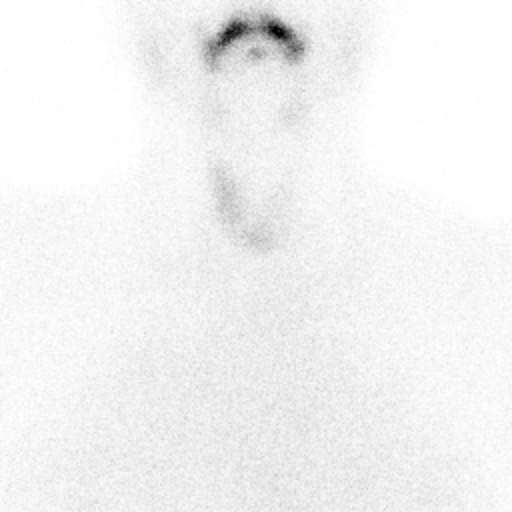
Anterior projection.
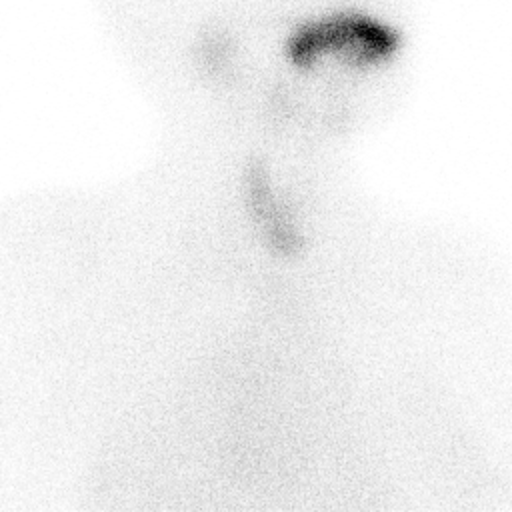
Right anterior oblique (RAO) projection.
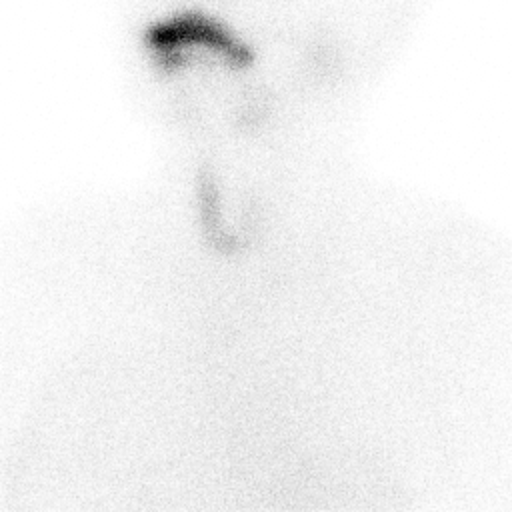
Left anterior oblique (LAO) projection.
Tc-99m pertechnetate thyroid scan.
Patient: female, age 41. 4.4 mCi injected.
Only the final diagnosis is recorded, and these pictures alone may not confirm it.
Impression: multinodular goiter.